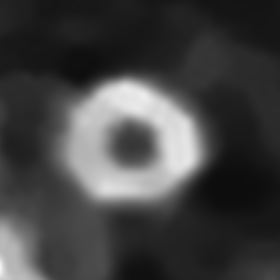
Myocardial perfusion SPECT with Tc-99m sestamibi at rest.
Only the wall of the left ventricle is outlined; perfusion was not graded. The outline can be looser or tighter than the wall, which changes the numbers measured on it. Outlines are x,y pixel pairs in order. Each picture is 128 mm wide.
On short-axis slices the anterior wall is at the top and the septum on the left; the apex points right on the vertical and up on the horizontal long axis.
Apical short-axis slice.
Wall outline [127,72,187,100,190,111,201,123,203,160,179,191,162,203,87,204,58,154,67,107,72,100,93,93,103,82]; cavity [127,125,153,137,154,146,142,159,120,159,111,147,117,129].
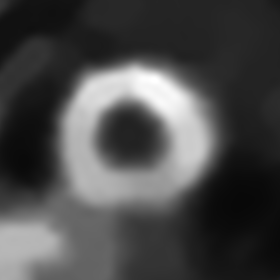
Mid-ventricular short-axis slice.
Wall outline [138,56,165,64,210,102,215,150,180,204,167,206,158,214,101,214,91,206,79,204,64,182,58,123,75,83,83,74,100,72]; cavity [130,106,150,117,166,140,164,151,147,169,123,168,100,145,98,130,108,115].
Mean counts as a share of the ventricle's peak: anterior wall 73%, lateral wall 68%, inferior wall 53% and septum 63%.
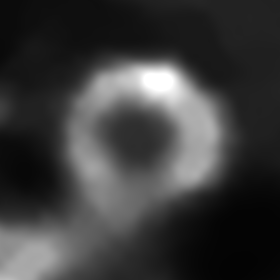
Short axis, basal third.
Wall outline [109,64,179,66,194,87,213,103,225,124,225,136,218,149,219,167,198,187,178,189,162,207,146,215,123,215,110,206,95,207,76,181,69,105]; cavity [121,109,151,109,170,128,170,139,148,179,127,178,101,141,101,121].
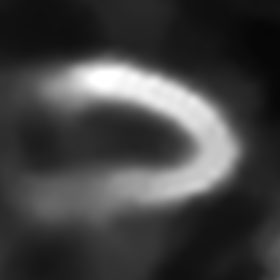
Vertical long-axis slice.
Wall outline [120,56,131,57,139,69,151,68,184,80,220,108,239,140,240,153,233,168,217,186,194,201,109,219,80,215,73,210,42,213,33,197,38,190,176,161,188,152,185,137,166,120,149,112,112,103,63,111,32,85,32,79,44,72].
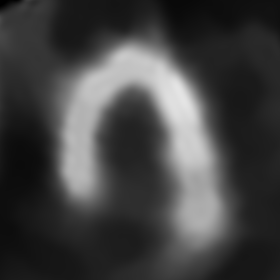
Horizontal long-axis slice.
Wall outline [123,39,164,49,181,62,213,126,210,140,220,161,218,177,228,221,220,238,183,256,175,255,166,226,173,191,164,164,167,130,150,97,129,92,109,106,98,142,105,168,96,200,77,205,58,166,61,152,55,133,67,78,101,59,112,44].
Volume of the experts' 3D outline of the wall: 233 mL.